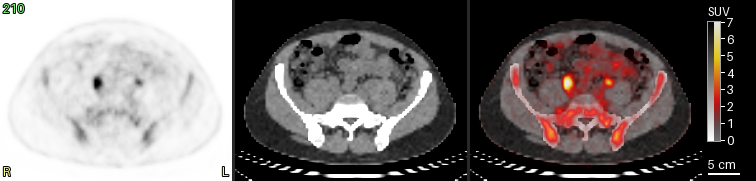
Axial 18F-FDG PET/CT slices; each shows PET in inverted grey, CT and fused PET/CT.
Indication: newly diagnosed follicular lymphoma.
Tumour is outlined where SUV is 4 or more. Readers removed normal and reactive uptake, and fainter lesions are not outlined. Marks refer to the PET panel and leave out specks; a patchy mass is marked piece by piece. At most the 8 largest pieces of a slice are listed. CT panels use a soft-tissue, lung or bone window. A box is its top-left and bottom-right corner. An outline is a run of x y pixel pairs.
Slice 210, pelvis: tumour on the right, box (94, 76), (102, 89), SUVmax 8.1.
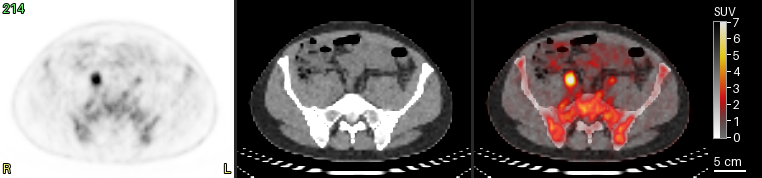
Slice 214, pelvis: tumour on the right, box (92, 74), (102, 86), SUVmax 9.5.
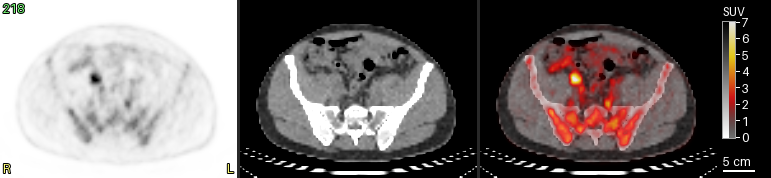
Slice 218, pelvis: tumour on the right, box (92, 74), (102, 84), SUVmax 7.9.
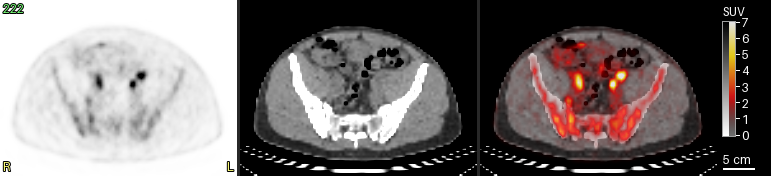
Slice 222, pelvis:
- On the right, box (97, 74), (102, 89), SUVmax 7.0
- On the left, box (130, 79), (135, 89), SUVmax 8.1
- On the left, box (138, 71), (145, 79), SUVmax 9.5
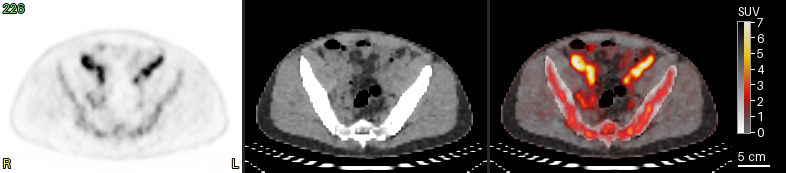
Slice 226, pelvis:
- On the right, outline 82 56 82 66 89 71 96 69 99 83 104 84 104 66 98 66 89 56, SUVmax 8.5
- On the left, box (135, 76), (140, 84), SUVmax 6.8
- On the left, outline 158 56 156 61 140 72 143 76 150 76 157 66 163 63 163 56, SUVmax 8.2
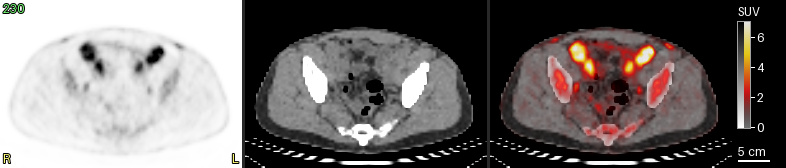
Slice 230, pelvis:
- On the right, outline 85 43 79 49 84 60 93 61 94 68 100 74 104 71 102 59 95 60 97 58 94 54 94 46, SUVmax 7.7
- On the left, box (135, 61), (143, 71), SUVmax 6.1
- On the left, outline 158 46 145 60 151 66 160 61 163 55 163 49, SUVmax 9.1
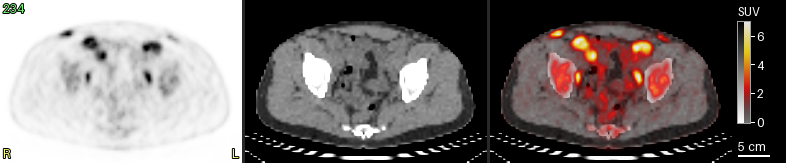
Slice 234, pelvis:
- On the right, box (61, 31), (71, 36), SUVmax 7.4
- On the right, box (84, 38), (99, 48), SUVmax 8.3
- On the right, box (87, 74), (89, 81), SUVmax 7.1
- On the right, box (97, 51), (107, 61), SUVmax 7.7
- On the left, box (143, 43), (160, 53), SUVmax 9.0
- On the left, box (145, 71), (153, 84), SUVmax 8.2
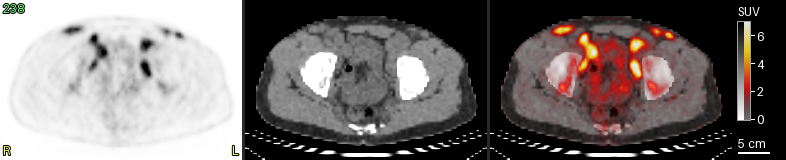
Slice 238, pelvis:
- On the right, box (66, 28), (81, 33), SUVmax 6.4
- On the right, outline 92 36 88 42 97 47 97 56 107 58 107 49 97 42 97 36, SUVmax 7.9
- On the right, box (89, 58), (97, 71), SUVmax 6.5
- On the left, box (140, 41), (153, 51), SUVmax 7.1
- On the left, box (140, 61), (150, 76), SUVmax 8.8
- On the left, box (176, 33), (183, 38), SUVmax 5.7
On these slices: tumour at the level of the pelvis, on both sides, SUVmax 9.5.